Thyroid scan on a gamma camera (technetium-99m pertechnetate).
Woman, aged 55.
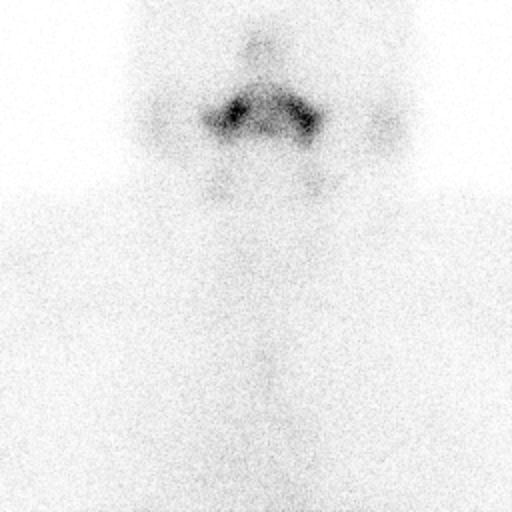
Anterior view.
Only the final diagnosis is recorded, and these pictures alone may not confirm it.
Nuclear physician's diagnosis: iatrogenically blocked thyroid.